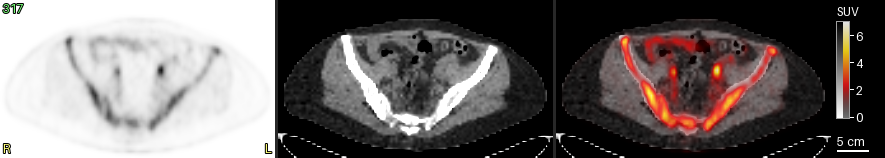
PET/CT with FDG, axial slices, top to bottom.
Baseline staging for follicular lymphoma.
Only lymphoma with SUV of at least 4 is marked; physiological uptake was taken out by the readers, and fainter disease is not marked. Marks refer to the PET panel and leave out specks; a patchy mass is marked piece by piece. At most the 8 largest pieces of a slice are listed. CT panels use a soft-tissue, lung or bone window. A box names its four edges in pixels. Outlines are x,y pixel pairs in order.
Slice 317, pelvis: tumour on the left, box left=158, top=66, right=163, bottom=74, SUVmax 6.6.
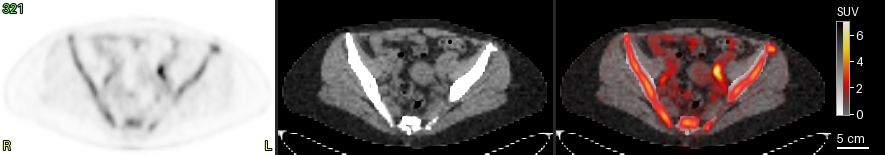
Slice 321, pelvis: tumour on the left, box left=158, top=66, right=166, bottom=79, SUVmax 6.7.
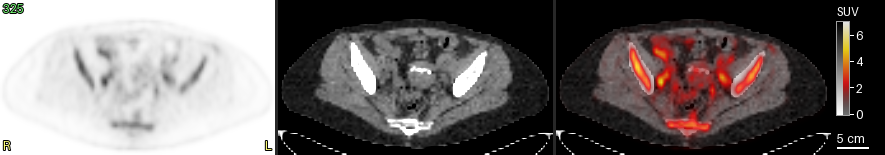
Slice 325, pelvis: tumour on the right, box left=102, top=79, right=107, bottom=86, SUVmax 5.2.
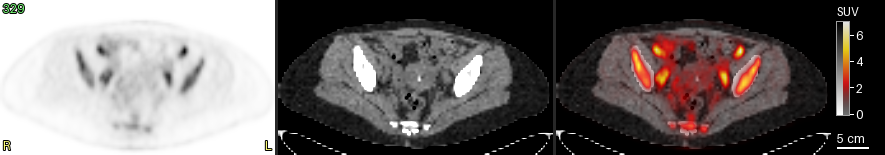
Slice 329, pelvis: tumour on the right, box left=97, top=46, right=104, bottom=56, SUVmax 6.1; on the right, box left=102, top=71, right=112, bottom=84, SUVmax 5.1; on the left, box left=166, top=74, right=171, bottom=84, SUVmax 5.9; on the left, box left=181, top=48, right=186, bottom=56, SUVmax 7.1.
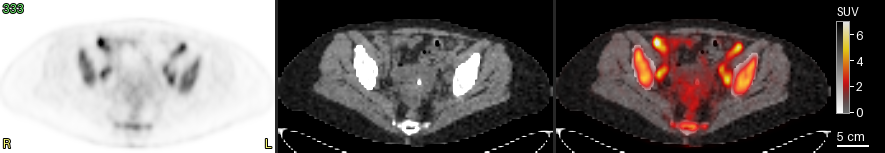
Slice 333, pelvis: tumour on the right, box left=97, top=38, right=109, bottom=51, SUVmax 8.8; on the right, box left=102, top=69, right=109, bottom=79, SUVmax 5.7; on the left, box left=163, top=66, right=168, bottom=71, SUVmax 4.3; on the left, box left=168, top=76, right=173, bottom=84, SUVmax 6.1; on the left, box left=178, top=43, right=186, bottom=54, SUVmax 6.3.
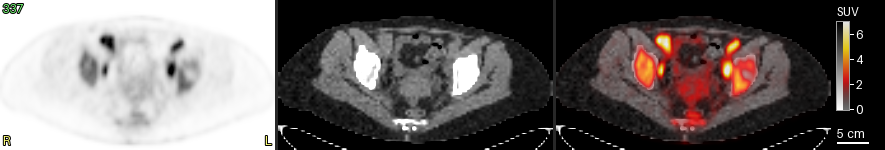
Slice 337, pelvis: tumour on the right, box left=99, top=36, right=115, bottom=51, SUVmax 7.7; on the right, box left=102, top=66, right=107, bottom=74, SUVmax 6.8; on the left, box left=168, top=61, right=176, bottom=76, SUVmax 8.9; on the left, box left=171, top=41, right=183, bottom=51, SUVmax 6.5.
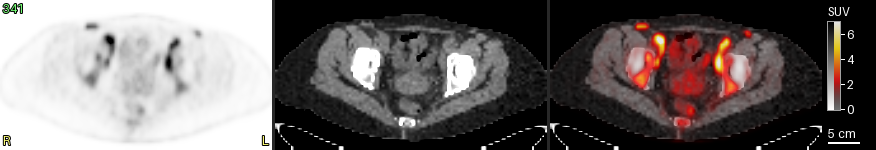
Slice 341, pelvis: tumour in the groin or lower iliac region, on the right, box left=104, top=36, right=114, bottom=51, SUVmax 8.7; on the left, box left=165, top=54, right=173, bottom=71, SUVmax 8.3; in the groin or lower iliac region, on the left, box left=170, top=38, right=178, bottom=51, SUVmax 6.4.
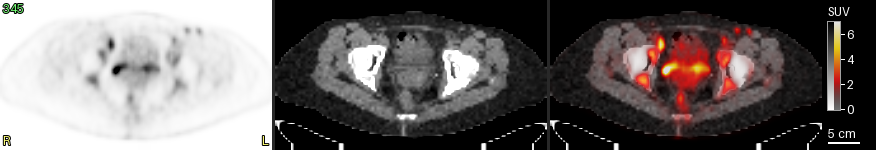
Slice 345, pelvis: tumour in the groin or lower iliac region, on the right, box left=109, top=38, right=114, bottom=48, SUVmax 6.7.
On these slices: tumour at the level of the pelvis, partly in the groin or lower iliac region, on both sides, SUVmax 8.9.